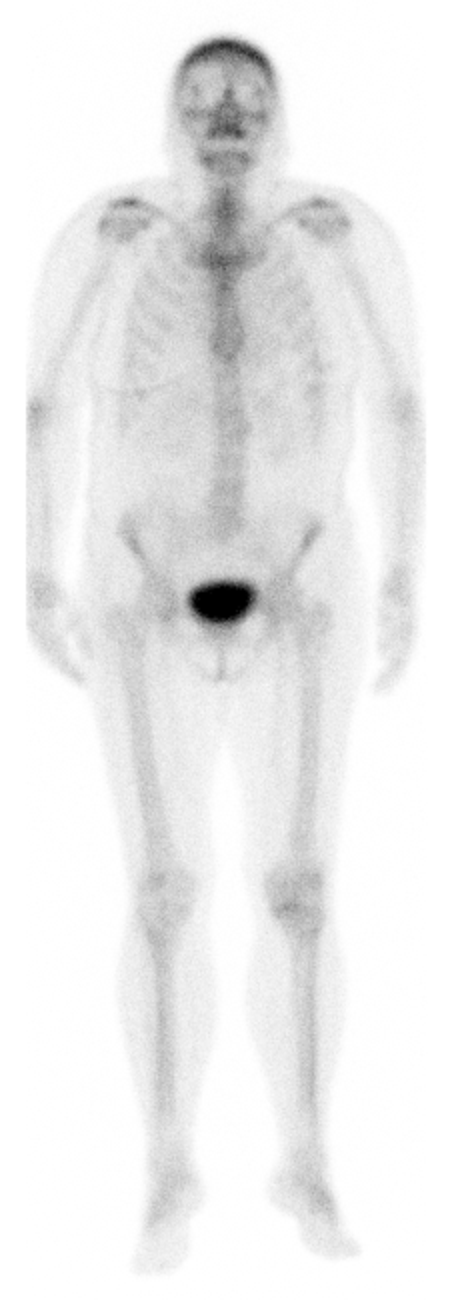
Anterior projection.
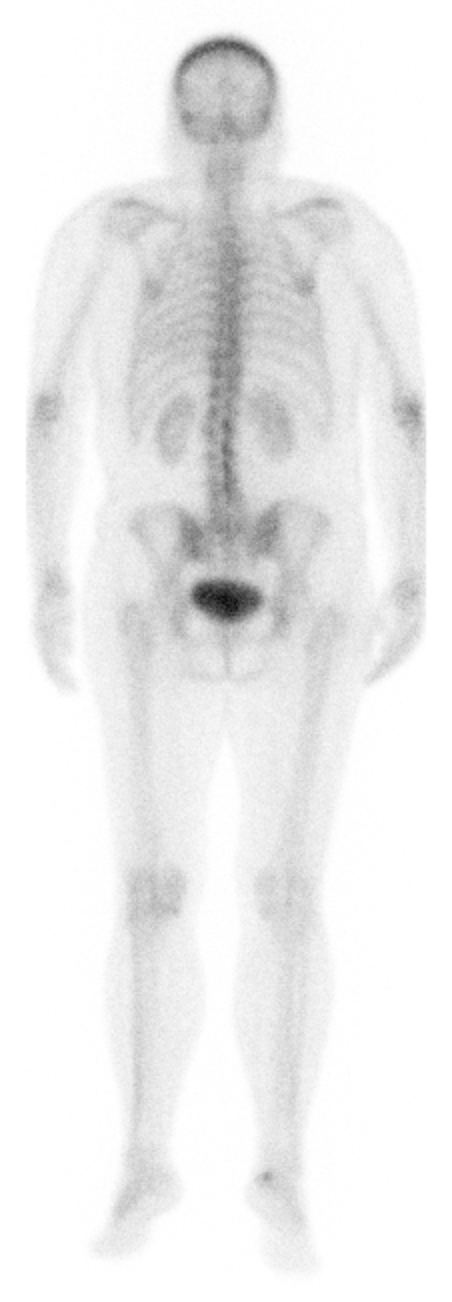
Posterior projection.
Whole-body Tc-99m MDP bone scan.
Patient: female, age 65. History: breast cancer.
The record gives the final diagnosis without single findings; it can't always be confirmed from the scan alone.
Final read: no bone metastases.